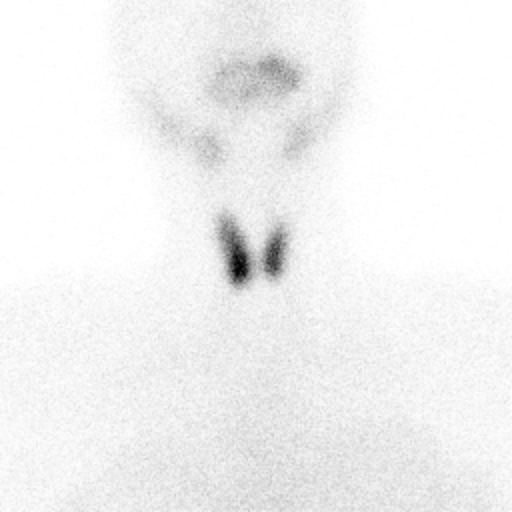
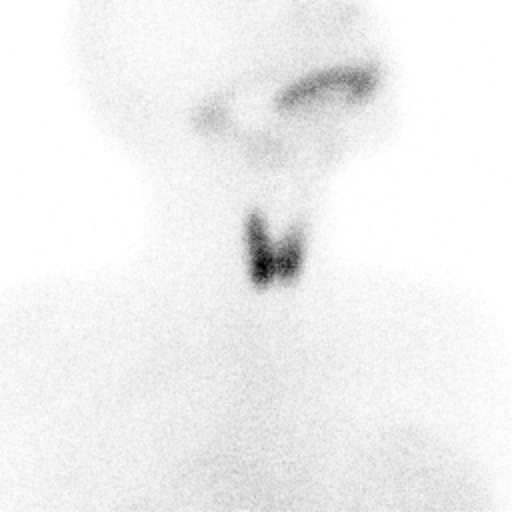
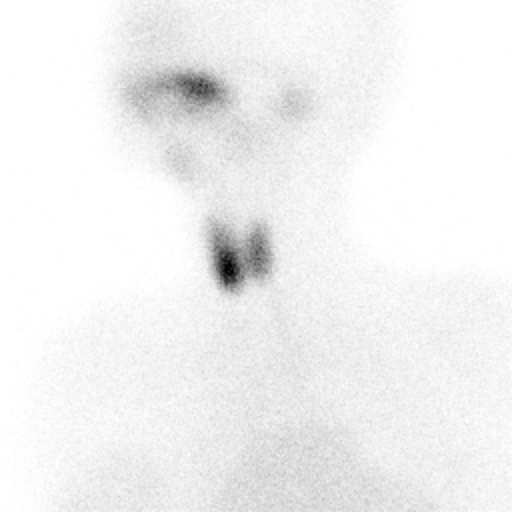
Planar thyroid scintigraphy, 99mTc-pertechnetate.
Anterior, right anterior oblique and left anterior oblique views.
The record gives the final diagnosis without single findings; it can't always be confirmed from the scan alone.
Impression: nodular goiter.